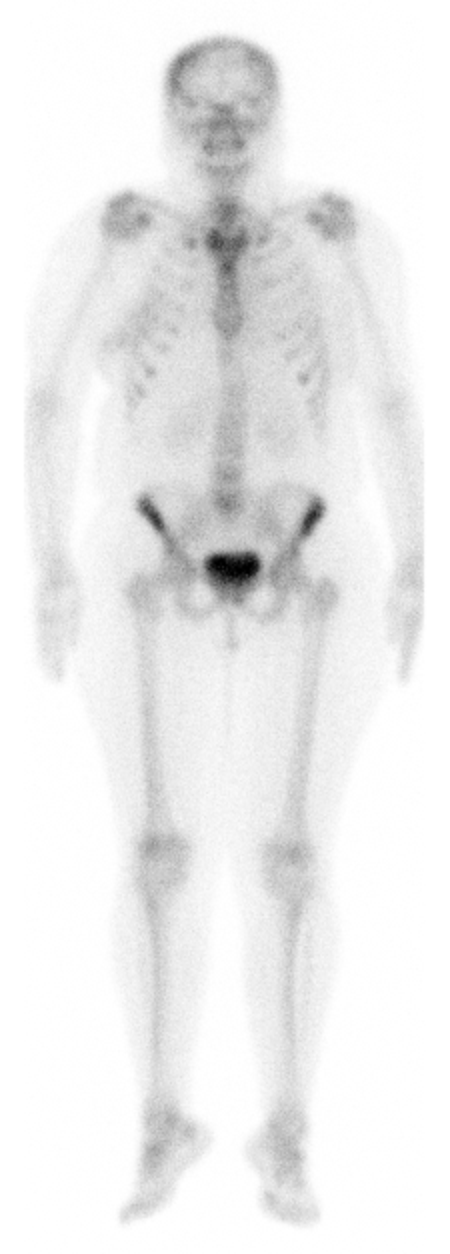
Anterior.
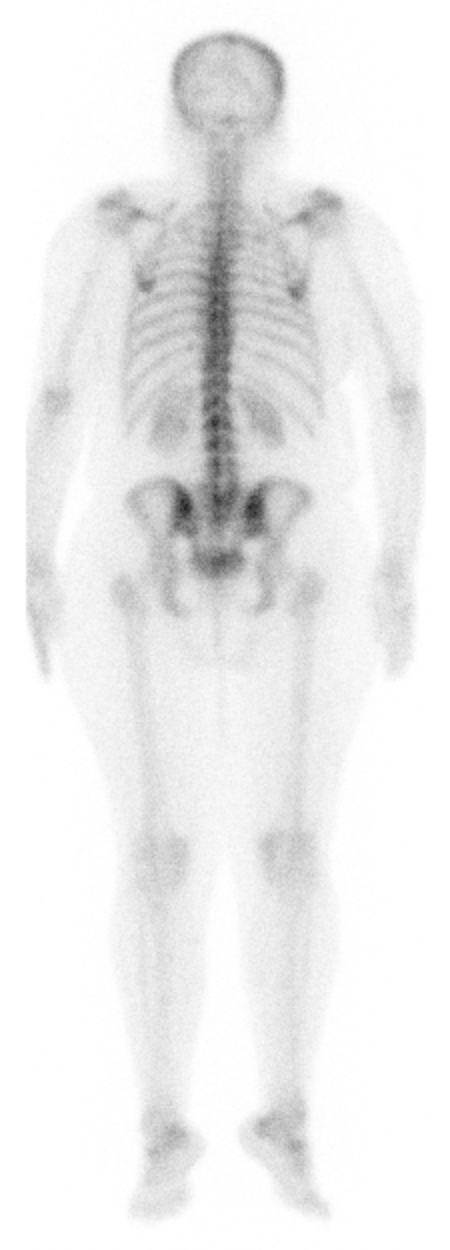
Posterior.
Whole-body Tc-99m MDP bone scan.
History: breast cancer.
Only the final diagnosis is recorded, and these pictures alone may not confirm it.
Diagnosis: no bone metastases.